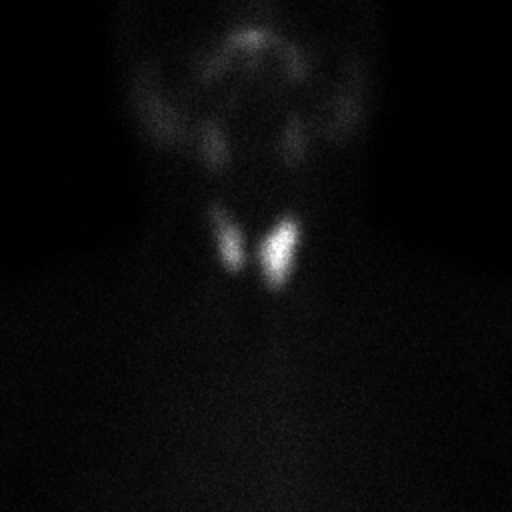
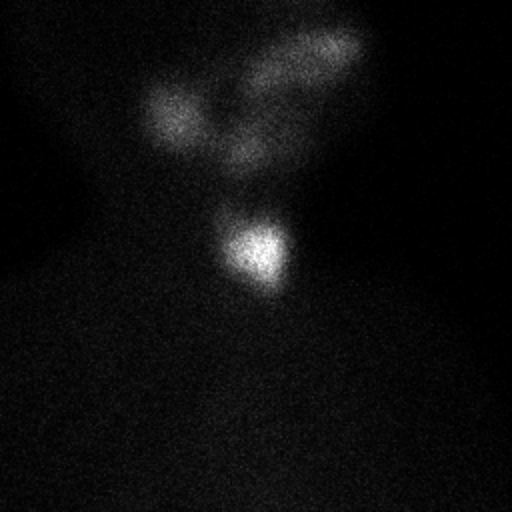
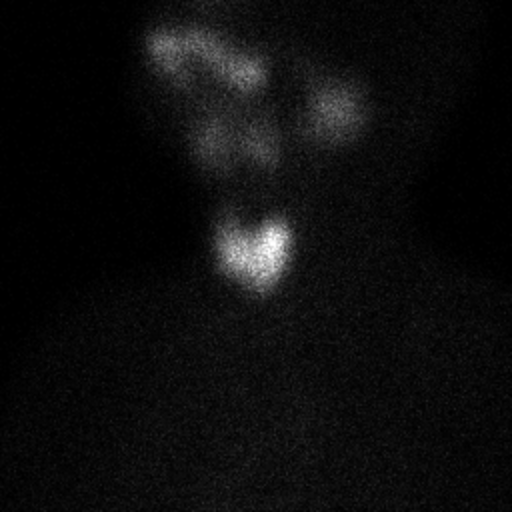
Planar thyroid scintigraphy, 99mTc-pertechnetate.
Anterior, right anterior oblique and left anterior oblique views.
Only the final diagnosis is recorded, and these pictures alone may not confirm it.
Conclusion: diffuse goiter.